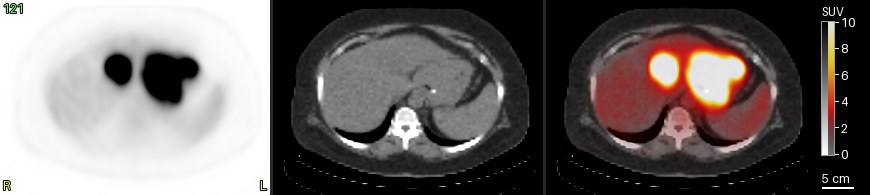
FDG PET/CT cross-sections from the top down: PET, CT and both together.
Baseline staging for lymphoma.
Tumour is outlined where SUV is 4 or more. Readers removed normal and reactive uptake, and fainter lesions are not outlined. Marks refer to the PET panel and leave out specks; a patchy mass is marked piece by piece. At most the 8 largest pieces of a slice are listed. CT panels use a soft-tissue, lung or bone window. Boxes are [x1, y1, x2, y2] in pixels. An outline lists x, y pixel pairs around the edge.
{"slice": 121, "level": "abdomen", "tumour": [{"place": "on the right", "outline": [113, 50, 102, 61, 102, 74, 118, 90, 124, 90, 135, 77, 135, 58, 129, 52], "suv_max": 29.1}, {"place": "on the left", "outline": [148, 50, 142, 54, 140, 66, 137, 69, 137, 79, 142, 89, 159, 108, 174, 110, 179, 108, 185, 99, 185, 89, 200, 77, 200, 63, 192, 55, 187, 55, 184, 52], "suv_max": 24.0}]}
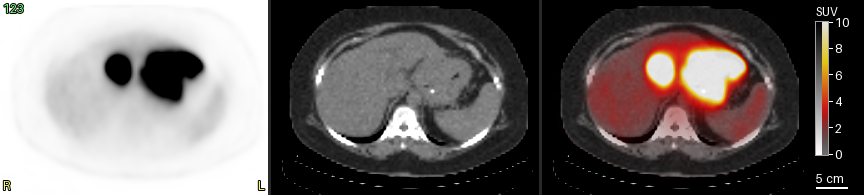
{"slice": 123, "level": "abdomen", "tumour": [{"place": "on both sides of the midline, mainly on the left", "outline": [156, 45, 149, 47, 140, 56, 140, 64, 137, 69, 133, 53, 127, 50, 113, 50, 105, 58, 103, 72, 105, 79, 116, 90, 127, 90, 135, 81, 151, 100, 167, 108, 174, 108, 183, 102, 185, 89, 205, 72, 205, 65, 194, 52, 184, 47], "suv_max": 29.5}]}
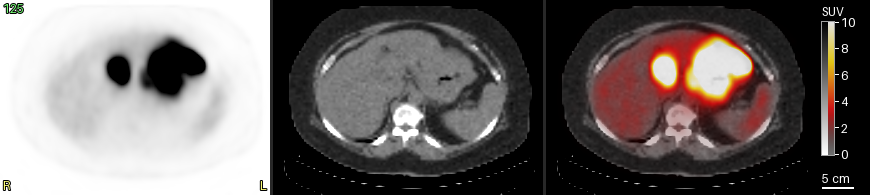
{"slice": 125, "level": "abdomen", "tumour": [{"place": "on the right", "outline": [122, 50, 114, 52, 105, 61, 105, 77, 118, 90, 124, 90, 133, 81, 133, 61], "suv_max": 27.0}, {"place": "on the left", "outline": [166, 35, 145, 53, 145, 63, 137, 74, 137, 84, 144, 93, 153, 95, 164, 103, 174, 103, 180, 99, 189, 83, 205, 74, 208, 64, 194, 47, 187, 45, 179, 37], "suv_max": 31.9}]}
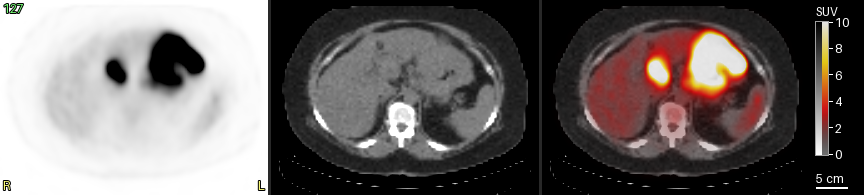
{"slice": 127, "level": "abdomen", "tumour": [{"place": "on the right", "outline": [111, 55, 105, 61, 105, 77, 116, 88, 124, 88, 128, 84, 128, 68, 125, 66, 125, 60, 120, 55], "suv_max": 20.8}, {"place": "on the left", "outline": [163, 30, 148, 45, 148, 61, 145, 63, 143, 87, 154, 93, 175, 95, 185, 87, 185, 82, 189, 78, 199, 78, 203, 74, 205, 60, 179, 32], "suv_max": 33.0}]}
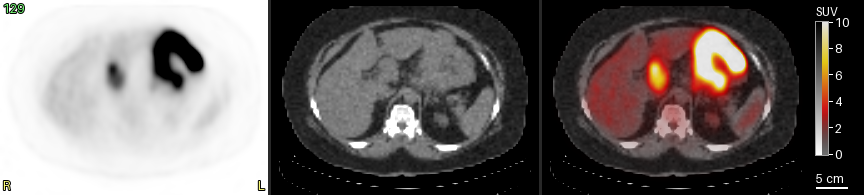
{"slice": 129, "level": "abdomen", "tumour": [{"place": "on the right", "outline": [111, 60, 108, 63, 108, 85, 113, 90, 120, 90, 125, 85, 125, 73, 115, 60], "suv_max": 9.3}, {"place": "on the left", "outline": [167, 27, 161, 30, 150, 43, 150, 72, 153, 74, 153, 85, 166, 85, 174, 93, 182, 93, 185, 90, 185, 74, 200, 75, 205, 70, 205, 60, 200, 50, 182, 32], "suv_max": 34.1}]}
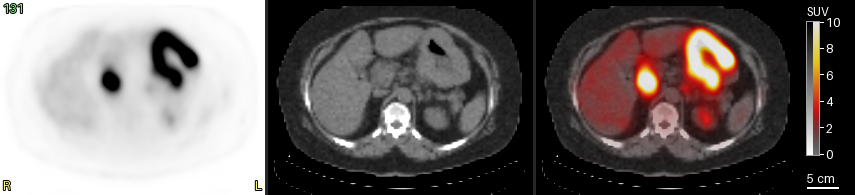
{"slice": 131, "level": "abdomen", "tumour": [{"place": "on the right", "outline": [106, 65, 100, 73, 100, 87, 108, 95, 117, 95, 123, 89, 123, 79, 112, 65], "suv_max": 17.4}, {"place": "on the left", "outline": [161, 27, 150, 38, 150, 74, 161, 80, 174, 93, 179, 93, 185, 84, 185, 74, 200, 67, 200, 58, 176, 32], "suv_max": 21.5}]}
These slices show tumour at the level of the abdomen, on both sides; the highest SUV on them is 34.1.
Histology: diffuse large B-cell lymphoma.